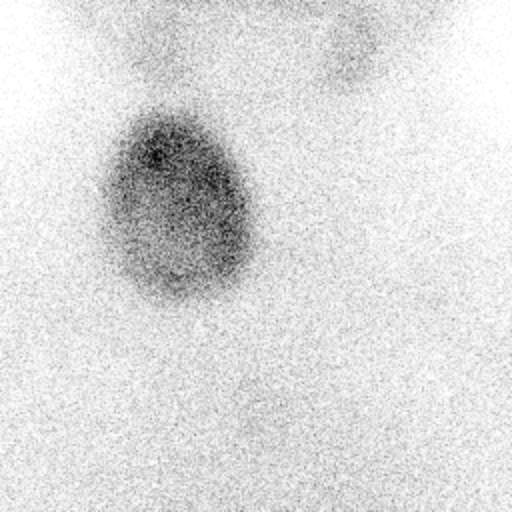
Anterior.
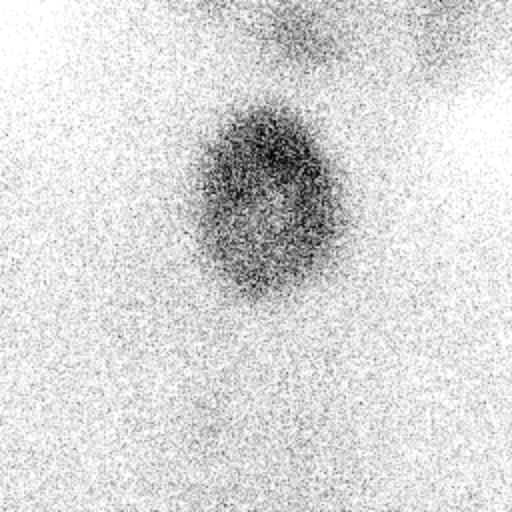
RAO.
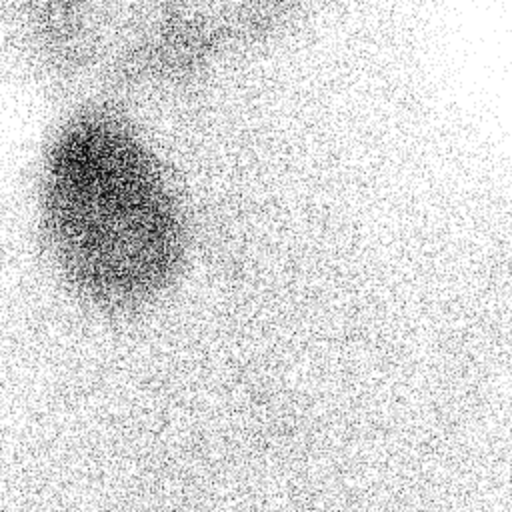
LAO.
Thyroid scan on a gamma camera (technetium-99m pertechnetate).
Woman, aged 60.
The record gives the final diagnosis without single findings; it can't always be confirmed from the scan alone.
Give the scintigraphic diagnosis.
Multinodular goiter.